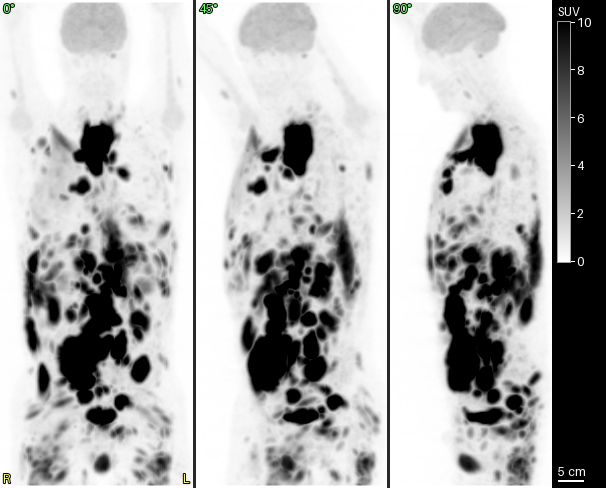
18F-FDG PET projections (MIP), front view first, scale to SUV 10.
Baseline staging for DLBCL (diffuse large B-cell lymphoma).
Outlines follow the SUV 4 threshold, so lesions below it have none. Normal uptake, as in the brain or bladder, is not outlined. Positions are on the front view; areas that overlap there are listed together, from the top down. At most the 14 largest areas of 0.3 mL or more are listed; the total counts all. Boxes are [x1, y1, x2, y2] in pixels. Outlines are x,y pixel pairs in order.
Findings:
From the thoracic inlet to the chest, on both sides of the midline: 283 mL, SUVmax 17.7, outline [88,120,82,127,80,147,75,150,72,148,68,140,58,130,52,130,56,145,70,151,72,153,72,159,75,162,85,165,90,175,98,178,103,175,106,166,109,168,111,173,115,170,111,166,117,161,117,152,111,149,111,146,119,139,119,134,115,132,112,121,101,120,97,125,91,125].
At the level of the chest, on the left: 8.1 mL, SUVmax 11.6, box [117, 166, 131, 180].
At the level of the chest, on the right: 20 mL, SUVmax 13.0, outline [81,176,75,183,70,184,68,187,69,192,84,195,90,191,90,181,86,176].
From the diaphragm to the pelvis, on both sides of the midline: 1,479 mL, SUVmax 15.7, outline [110,214,101,221,103,240,106,243,101,250,103,262,98,262,88,249,88,237,83,241,72,233,63,246,72,249,77,244,82,249,72,261,74,270,96,286,95,289,92,288,86,279,77,278,84,299,77,313,74,308,66,308,64,316,70,324,85,320,80,324,79,333,67,336,56,347,62,377,55,386,67,384,76,393,80,405,89,405,95,397,101,399,111,392,98,369,100,365,107,364,110,356,117,367,131,365,129,375,137,384,145,382,151,372,147,353,131,362,125,328,113,333,114,328,123,325,115,299,130,298,141,304,143,295,151,291,151,284,140,280,131,286,129,269,141,260,147,264,145,247,139,243,124,245,123,234].
At the level of the diaphragm, on the left: 6.4 mL, SUVmax 8.3, box [159, 221, 169, 235].
From the abdomen to the pelvis, on the right: 196 mL, SUVmax 13.4, outline [39,249,34,250,27,258,27,268,25,270,25,305,27,306,25,307,25,313,27,315,23,327,27,335,27,346,30,348,30,352,35,354,40,350,42,342,38,336,36,322,30,316,30,310,33,307,36,310,41,308,45,309,48,313,48,325,54,327,62,319,60,298,56,295,56,284,52,281,58,276,58,273,64,264,58,262,52,265,44,277,39,278].
At the level of the abdomen, on the left: 9.7 mL, SUVmax 8.3, box [157, 279, 169, 297].
At the level of the abdomen, on the left: 58 mL, SUVmax 14.0, outline [135,309,131,310,129,314,129,326,133,338,142,342,143,334,149,331,151,318,143,310].
At the level of the pelvis, on the right: 48 mL, SUVmax 13.6, outline [40,363,38,367,38,394,48,400,50,398,50,382,52,379,46,365].
At the level of the pelvis, on the left: 25 mL, SUVmax 16.3, outline [119,393,115,395,115,399,113,400,115,409,122,412,126,408,133,408,135,404,131,400,131,397,127,394].
At the level of the pelvis, on the left: 12 mL, SUVmax 9.1, box [113, 426, 125, 439].
At the level of the thighs, on the right: 45 mL, SUVmax 8.1, outline [56,445,52,448,54,454,50,457,48,456,48,452,41,452,41,449,38,449,38,453,42,454,40,456,41,459,35,459,32,456,31,448,25,450,27,453,27,460,32,463,34,470,32,479,38,475,46,482,62,482,64,480,66,469,62,469,54,477,52,474,54,470,58,469,59,468,52,466,58,459,58,452,60,450].
At the level of the thighs, on the left: 34 mL, SUVmax 9.5, outline [159,452,153,460,147,463,147,469,157,478,167,472,172,462,172,457].
At the level of the thighs, near the midline: 27 mL, SUVmax 9.6, outline [103,453,94,461,94,470,99,473,104,473,111,468,109,456,107,453].
Impression: Total metabolic tumour volume: 2,290 mL. SUVmax 17.7. Tumour above and below the diaphragm.